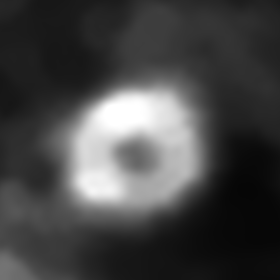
Tc-99m MIBI myocardial perfusion SPECT at rest, CZT camera.
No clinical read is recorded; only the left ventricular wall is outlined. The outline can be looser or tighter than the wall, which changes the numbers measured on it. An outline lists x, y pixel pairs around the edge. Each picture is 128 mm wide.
On short-axis slices the anterior wall is at the top and the septum on the left; the apex points right on the vertical and up on the horizontal long axis.
Short axis, apical third.
Wall outline [127, 83, 171, 84, 192, 103, 194, 116, 202, 125, 199, 176, 176, 196, 165, 197, 156, 205, 77, 205, 64, 184, 65, 157, 60, 140, 81, 110].
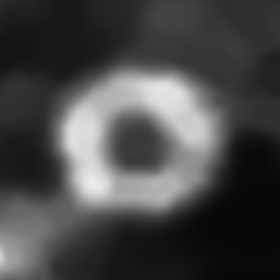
Mid-ventricular short-axis slice.
Wall outline [117, 70, 175, 71, 195, 84, 221, 118, 219, 147, 212, 152, 198, 182, 175, 201, 78, 201, 67, 188, 65, 162, 57, 148, 58, 119, 74, 97]; cavity [124, 114, 141, 115, 172, 145, 170, 156, 146, 175, 126, 174, 113, 161, 111, 130, 116, 119].
Mean counts as a share of the ventricle's peak: anterior wall 68%, lateral wall 63%, inferior wall 65% and septum 71%.
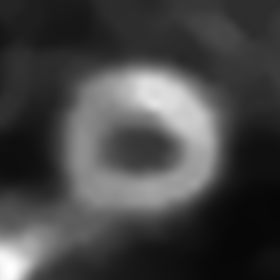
Basal short-axis slice.
Wall outline [127, 66, 161, 66, 196, 85, 211, 102, 221, 124, 221, 140, 215, 148, 210, 174, 201, 186, 173, 197, 75, 194, 74, 170, 66, 157, 66, 144, 68, 128, 78, 112, 79, 95, 91, 79, 115, 74]; cavity [115, 110, 151, 111, 150, 124, 180, 147, 170, 169, 159, 178, 124, 179, 99, 160, 97, 141].
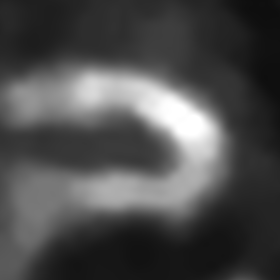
Vertical long axis.
Wall outline [79, 65, 154, 73, 214, 109, 223, 136, 220, 170, 190, 205, 85, 197, 59, 183, 62, 178, 95, 181, 106, 174, 155, 178, 171, 161, 170, 146, 133, 115, 59, 103, 54, 91, 62, 76].
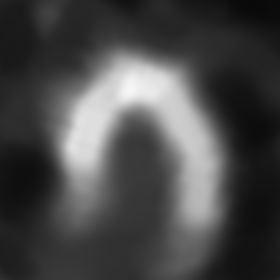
Horizontal long-axis slice.
Wall outline [117, 49, 181, 69, 220, 145, 220, 212, 209, 228, 194, 236, 183, 228, 176, 214, 175, 160, 145, 115, 118, 126, 101, 181, 87, 210, 79, 211, 67, 190, 69, 174, 55, 145, 62, 122, 60, 107, 64, 98].
Outlined in 3D, the left ventricular wall measures 194 mL.